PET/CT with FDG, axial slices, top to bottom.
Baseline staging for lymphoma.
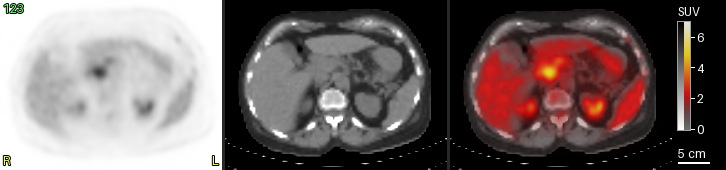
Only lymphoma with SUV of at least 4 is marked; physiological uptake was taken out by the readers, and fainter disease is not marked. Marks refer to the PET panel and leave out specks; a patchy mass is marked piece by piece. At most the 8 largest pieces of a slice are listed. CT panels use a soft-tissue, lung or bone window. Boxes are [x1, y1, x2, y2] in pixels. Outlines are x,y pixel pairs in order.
Slice 123, abdomen: tumour on the right, box [92, 67, 105, 78], SUVmax 5.4.
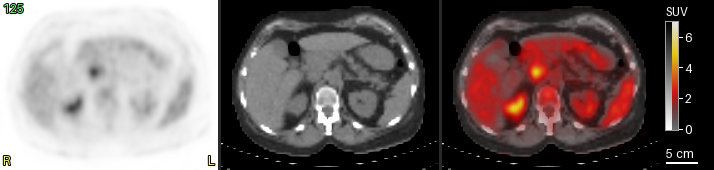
Slice 125, abdomen: tumour on the right, box [90, 68, 98, 75], SUVmax 5.2.
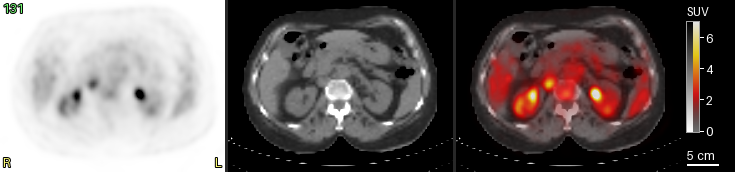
Slice 131, abdomen: tumour on the right, box [90, 80, 97, 87], SUVmax 5.1.
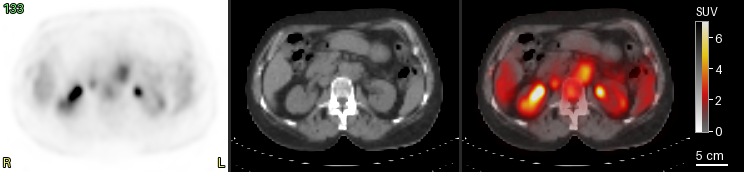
Slice 133, abdomen: tumour on the left, box [120, 67, 128, 80], SUVmax 4.7.
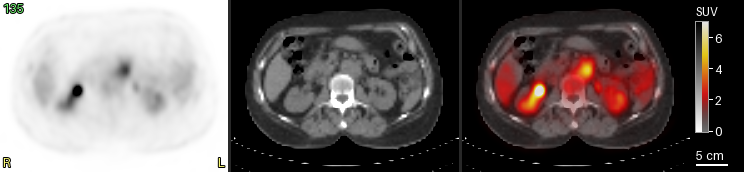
Slice 135, abdomen: tumour on the left, box [120, 65, 130, 75], SUVmax 5.4.
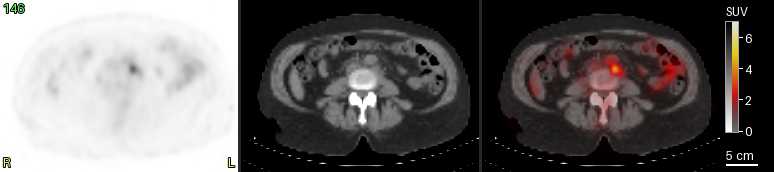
Slice 146, abdomen: tumour on the left, box [130, 67, 135, 70], SUVmax 4.3.
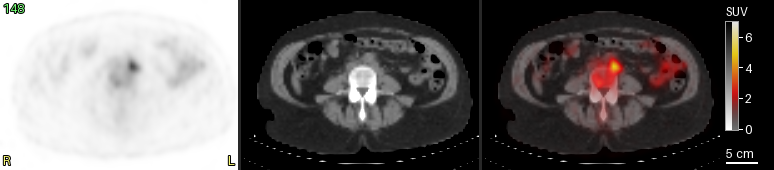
Slice 148, abdomen: tumour on the left, box [130, 63, 135, 70], SUVmax 5.0.
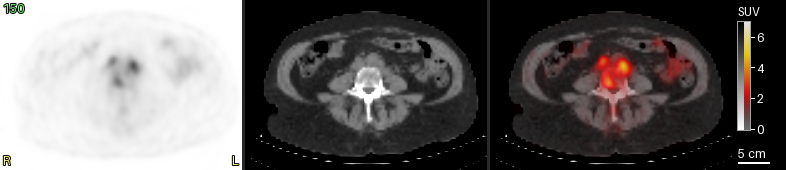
Slice 150, abdomen: tumour on the left, box [130, 63, 137, 70], SUVmax 4.8.
On these slices: tumour at the level of the abdomen, on both sides, SUVmax 5.4.
Tissue diagnosis: follicular lymphoma.